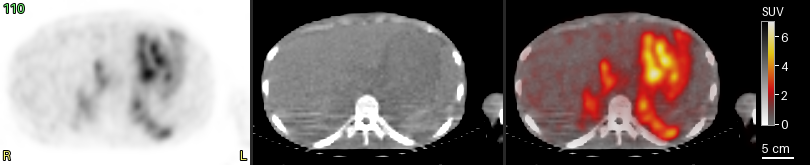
Axial 18F-FDG PET/CT slices; each shows PET in inverted grey, CT and fused PET/CT.
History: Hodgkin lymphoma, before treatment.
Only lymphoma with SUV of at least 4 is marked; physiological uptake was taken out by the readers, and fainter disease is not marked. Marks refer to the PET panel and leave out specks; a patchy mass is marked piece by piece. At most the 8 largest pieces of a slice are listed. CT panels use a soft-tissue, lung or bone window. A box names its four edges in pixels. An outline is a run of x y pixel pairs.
Slice 110, abdomen: tumour on the left, outline 141 36 140 51 137 54 140 59 140 79 144 83 149 83 158 74 156 69 166 68 168 61 160 53 158 44 151 41 150 54 154 66 151 67 143 49 145 38, SUVmax 6.7; in the spleen, box left=165, top=73, right=170, bottom=80, SUVmax 4.8.
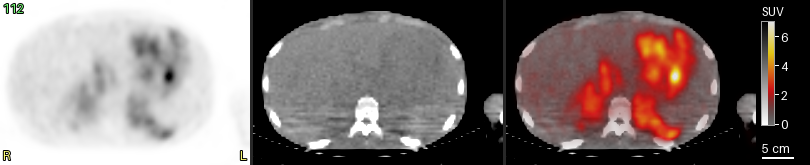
Slice 112, abdomen: tumour on the left, box left=137, top=42, right=145, bottom=55, SUVmax 4.5; on the left, box left=147, top=42, right=158, bottom=55, SUVmax 4.8; in the spleen, box left=165, top=65, right=175, bottom=85, SUVmax 8.0.
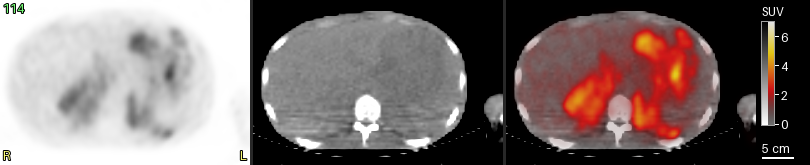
Slice 114, abdomen: tumour on the right, box left=68, top=95, right=75, bottom=103, SUVmax 4.2; on the left, box left=132, top=37, right=143, bottom=50, SUVmax 4.6; in the spleen, box left=165, top=65, right=173, bottom=80, SUVmax 5.1.
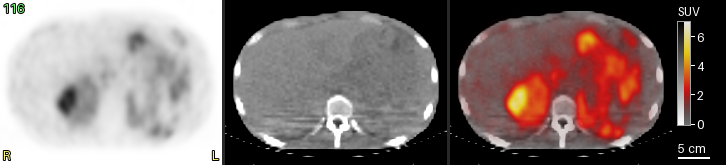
Slice 116, abdomen: tumour on the right, outline 69 87 62 93 58 104 65 115 69 115 77 105 77 90, SUVmax 6.1; on the left, box left=132, top=35, right=145, bottom=47, SUVmax 4.6.
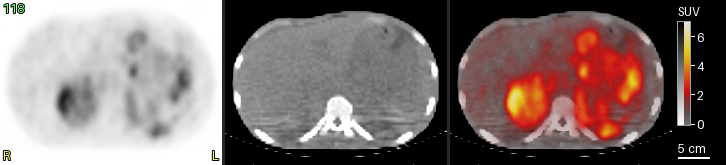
Slice 118, abdomen: tumour on the right, box left=57, top=87, right=75, bottom=115, SUVmax 6.2; on the right, box left=85, top=92, right=90, bottom=97, SUVmax 4.1; in the spleen, box left=177, top=72, right=187, bottom=90, SUVmax 5.1.
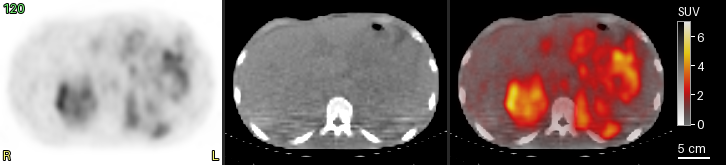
Slice 120, abdomen: tumour on the right, box left=57, top=85, right=67, bottom=112, SUVmax 5.6; on the right, box left=75, top=108, right=80, bottom=115, SUVmax 4.1; on the right, box left=82, top=90, right=90, bottom=100, SUVmax 4.3; in the spleen, box left=177, top=68, right=185, bottom=78, SUVmax 4.3.
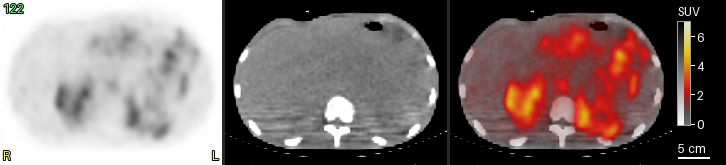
Slice 122, abdomen: tumour on the right, box left=57, top=90, right=65, bottom=108, SUVmax 4.6; on the right, outline 83 90 75 103 75 116 82 107 82 99 87 97 87 90, SUVmax 4.8; on the left, box left=130, top=110, right=137, bottom=125, SUVmax 4.6.
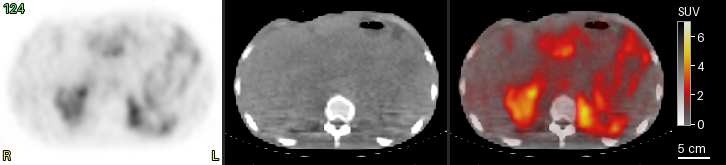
Slice 124, abdomen: tumour on the right, box left=65, top=108, right=70, bottom=115, SUVmax 4.1; on the right, box left=75, top=105, right=80, bottom=113, SUVmax 4.1; on the right, box left=77, top=90, right=87, bottom=98, SUVmax 5.0; on the left, box left=130, top=103, right=140, bottom=125, SUVmax 5.3.
On these slices: tumour at the level of the abdomen, partly in the spleen, on both sides, SUVmax 8.0.